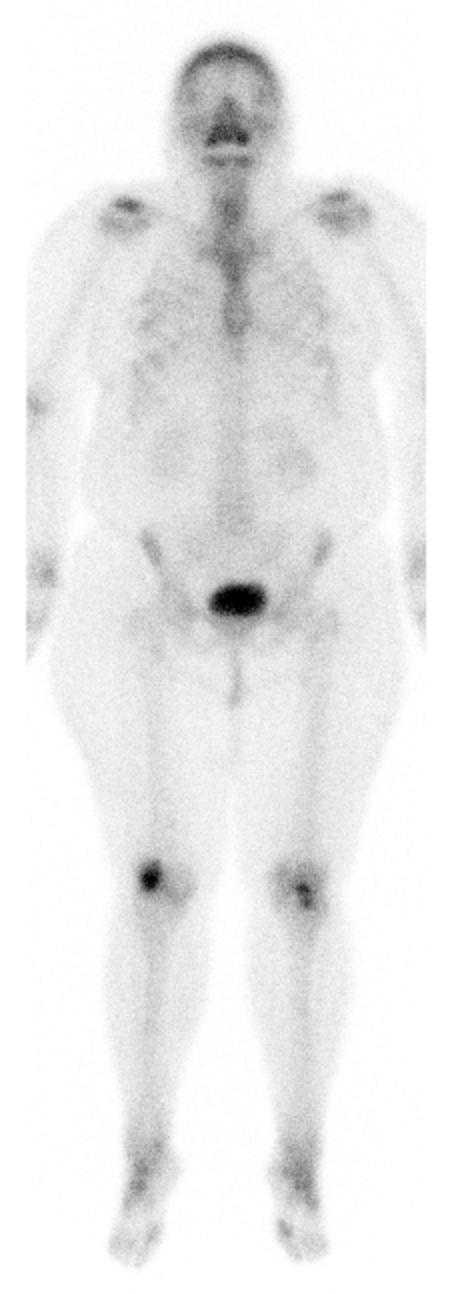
Anterior projection.
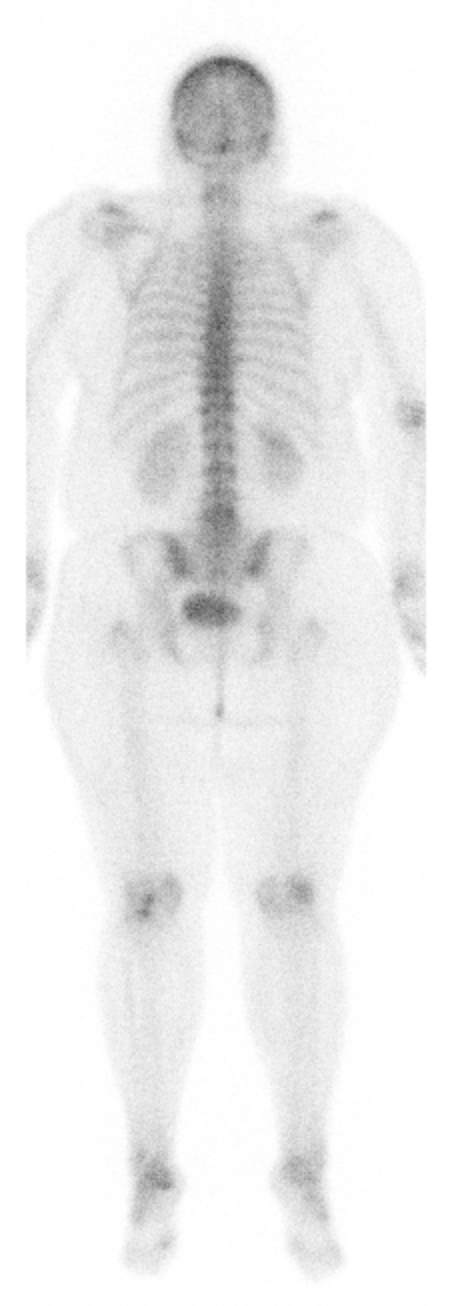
Posterior projection.
Bone scintigraphy of the whole body.
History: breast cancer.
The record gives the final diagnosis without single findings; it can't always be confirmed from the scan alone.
Final read: no bone metastases.